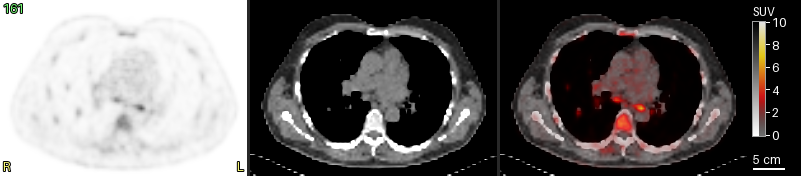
FDG PET/CT cross-sections from the top down: PET, CT and both together.
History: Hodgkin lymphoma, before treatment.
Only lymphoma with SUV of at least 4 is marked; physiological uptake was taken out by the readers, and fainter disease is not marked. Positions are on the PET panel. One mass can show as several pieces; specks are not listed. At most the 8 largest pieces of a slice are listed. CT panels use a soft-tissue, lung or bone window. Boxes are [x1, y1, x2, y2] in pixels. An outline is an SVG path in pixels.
Slice 161, chest: tumour in the mediastinum, on the left, box [135, 105, 145, 110], SUVmax 6.9.
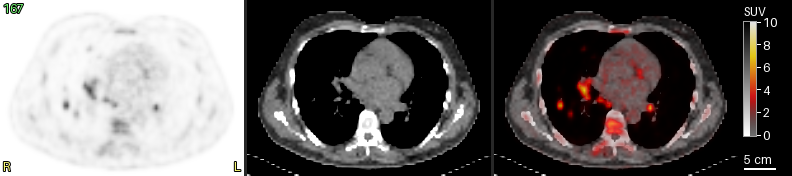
Slice 167, chest: tumour on the right, box [64, 102, 69, 110], SUVmax 6.7; on the right, box [84, 84, 96, 99], SUVmax 7.5.
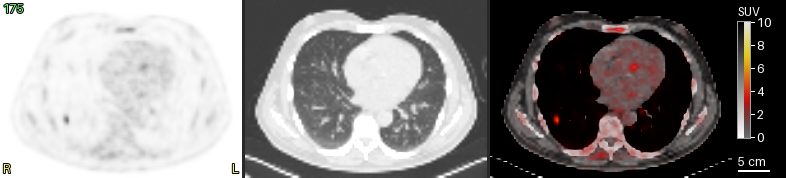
Slice 175, chest: tumour on the right, box [64, 117, 69, 122], SUVmax 5.6.
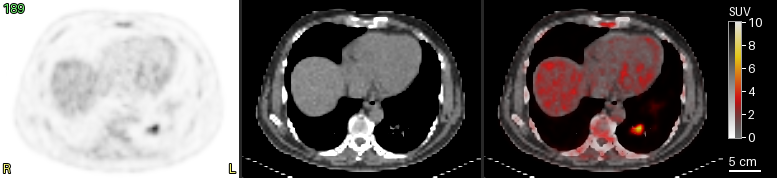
Slice 189, chest: tumour on the left, box [148, 125, 158, 132], SUVmax 8.0.
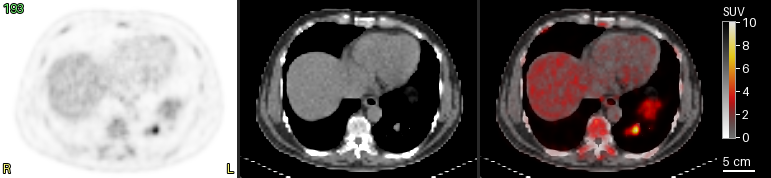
Slice 193, diaphragm: tumour on the left, box [151, 125, 158, 135], SUVmax 9.2.
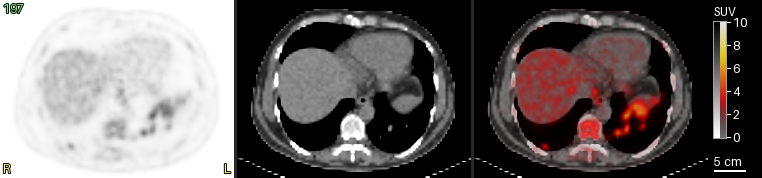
Slice 197, diaphragm: tumour on the left, box [142, 130, 148, 135], SUVmax 5.7; in the spleen, outline M159 104L150 113L151 120L155 119L159 111L163 117H170L173 114L167 104Z, SUVmax 6.3; on the left, box [150, 127, 155, 132], SUVmax 4.5.
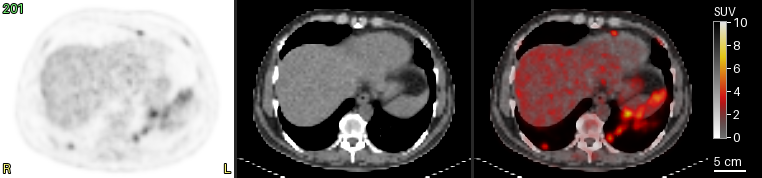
Slice 201, diaphragm: tumour on the left, box [142, 127, 148, 135], SUVmax 5.5; on the left, box [150, 109, 158, 119], SUVmax 7.2; in the spleen, box [163, 109, 168, 119], SUVmax 5.0; in the spleen, box [176, 92, 191, 102], SUVmax 5.4.
These slices show tumour from the chest to the diaphragm, partly in the spleen, on both sides; the highest SUV on them is 9.2.